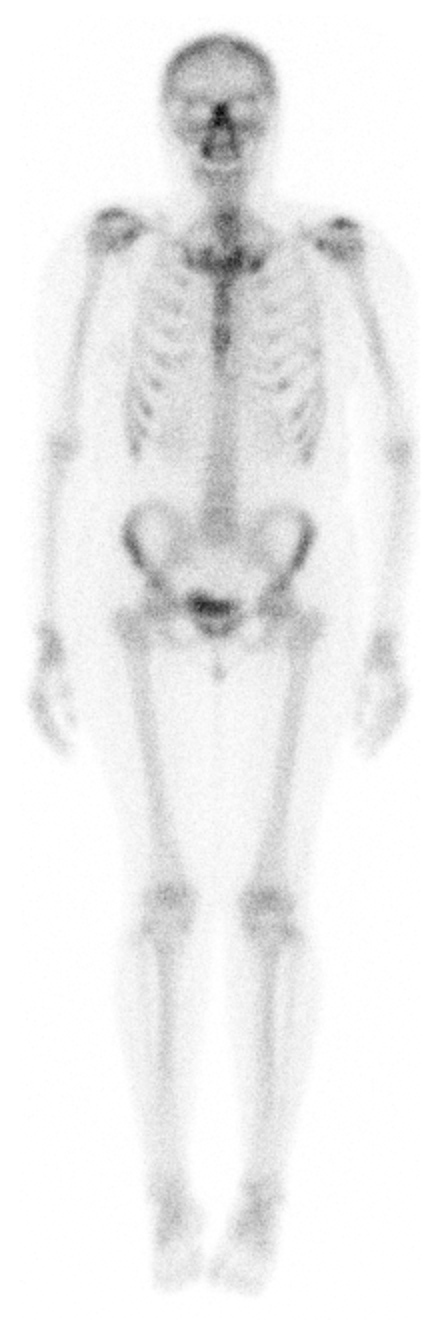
Anterior view.
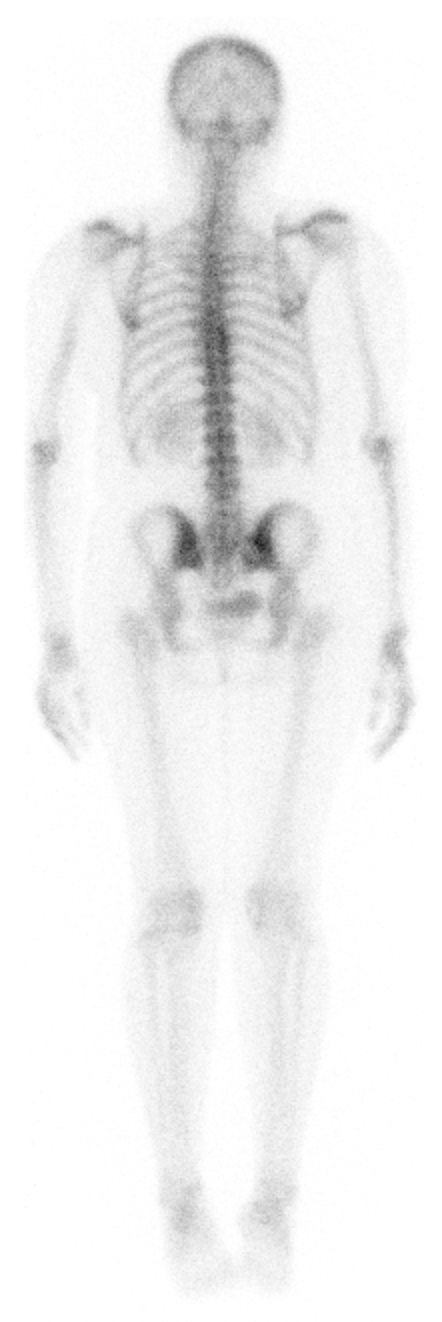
Posterior view.
Bone scintigraphy of the whole body.
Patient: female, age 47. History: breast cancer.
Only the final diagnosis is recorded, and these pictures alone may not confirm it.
Nuclear physician's diagnosis: no bone metastases.